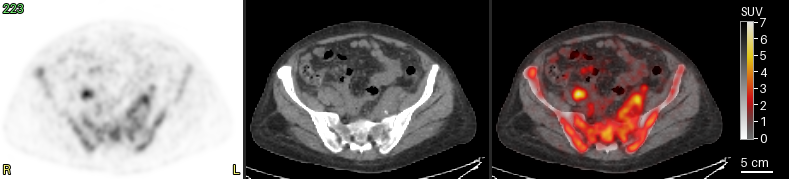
PET/CT with FDG, axial slices, top to bottom.
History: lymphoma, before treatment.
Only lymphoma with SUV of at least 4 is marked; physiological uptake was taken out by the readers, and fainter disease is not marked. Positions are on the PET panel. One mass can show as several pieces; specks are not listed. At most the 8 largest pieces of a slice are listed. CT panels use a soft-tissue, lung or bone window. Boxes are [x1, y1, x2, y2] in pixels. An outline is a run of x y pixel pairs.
Slice 223, pelvis: tumour on the right, box [82, 90, 92, 99], SUVmax 6.4; on the left, box [140, 95, 149, 104], SUVmax 5.3.
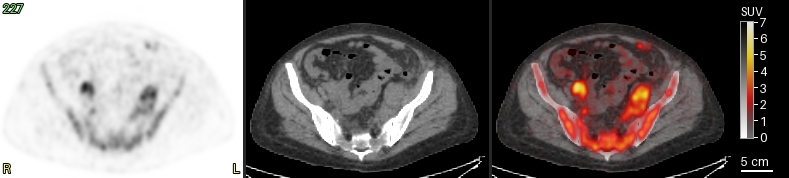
Slice 227, pelvis: tumour on the right, box [82, 82, 92, 94], SUVmax 6.3; on the left, box [140, 91, 156, 101], SUVmax 5.5.
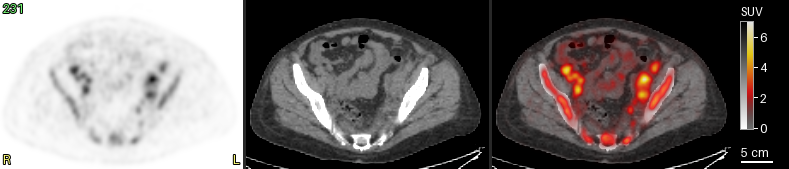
Slice 231, pelvis: tumour on the left, box [147, 75, 157, 84], SUVmax 6.6.
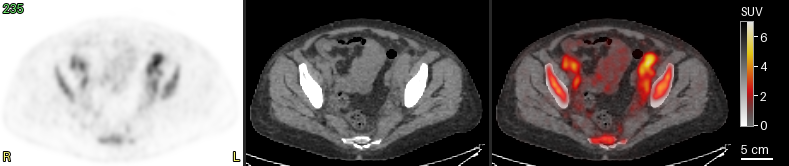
Slice 235, pelvis: tumour on the left, outline 156 55 149 67 149 73 149 74 154 68 157 68 163 58 161 55, SUVmax 6.1.
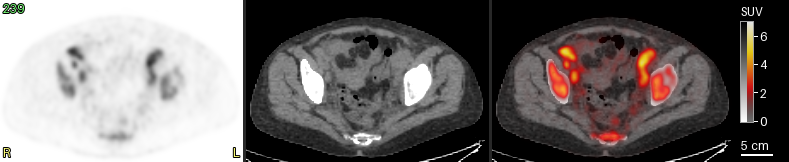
Slice 239, pelvis: tumour on the right, box [68, 48, 82, 58], SUVmax 5.6; on the left, box [147, 53, 159, 68], SUVmax 5.7; on the left, box [151, 73, 154, 80], SUVmax 4.4.
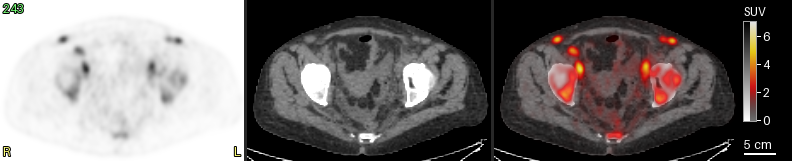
Slice 243, pelvis: tumour on the left, box [150, 63, 154, 70], SUVmax 4.9.
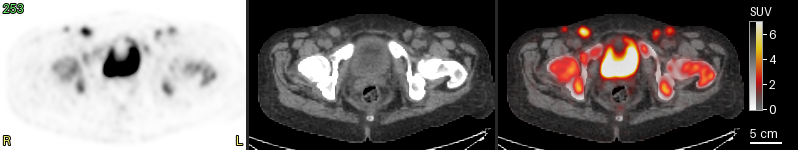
Slice 253, pelvis: tumour in the groin or lower iliac region, on the right, box [82, 27, 91, 36], SUVmax 6.9.
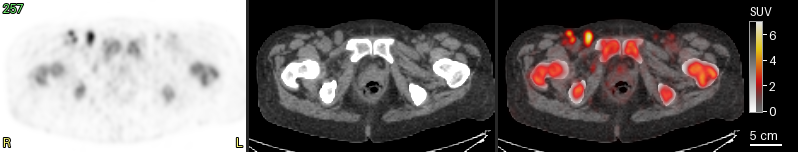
Slice 257, pelvis: tumour in the groin or lower iliac region, on the right, box [87, 32, 94, 43], SUVmax 6.7.
On these slices: tumour at the level of the pelvis, partly in the groin or lower iliac region, on both sides, SUVmax 6.9.
Tissue diagnosis: follicular lymphoma.